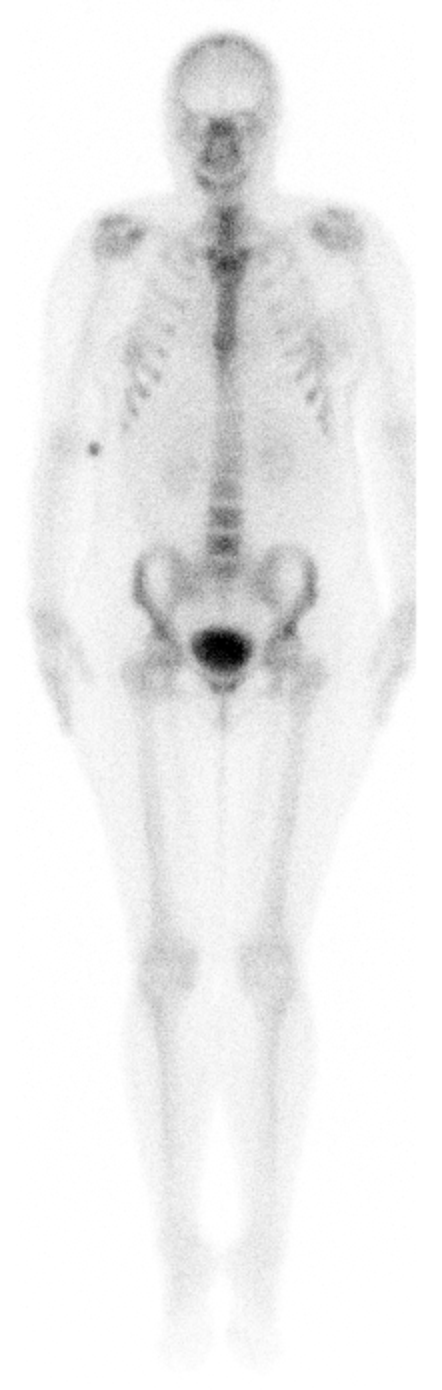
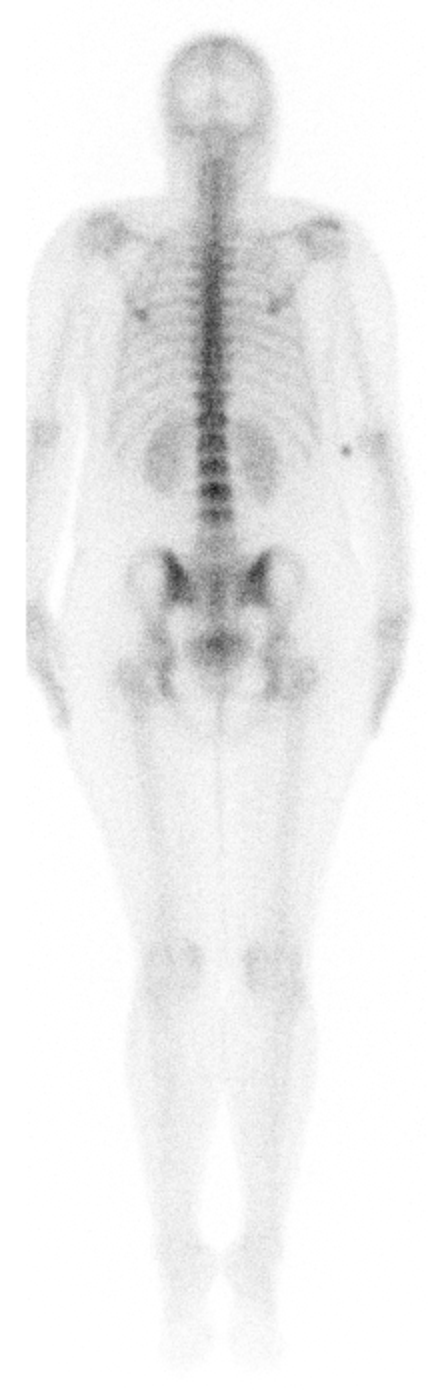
Bone scintigraphy of the whole body.
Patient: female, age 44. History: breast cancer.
Anterior and posterior views.
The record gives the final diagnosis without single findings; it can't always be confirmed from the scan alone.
Conclusion: no bone metastases.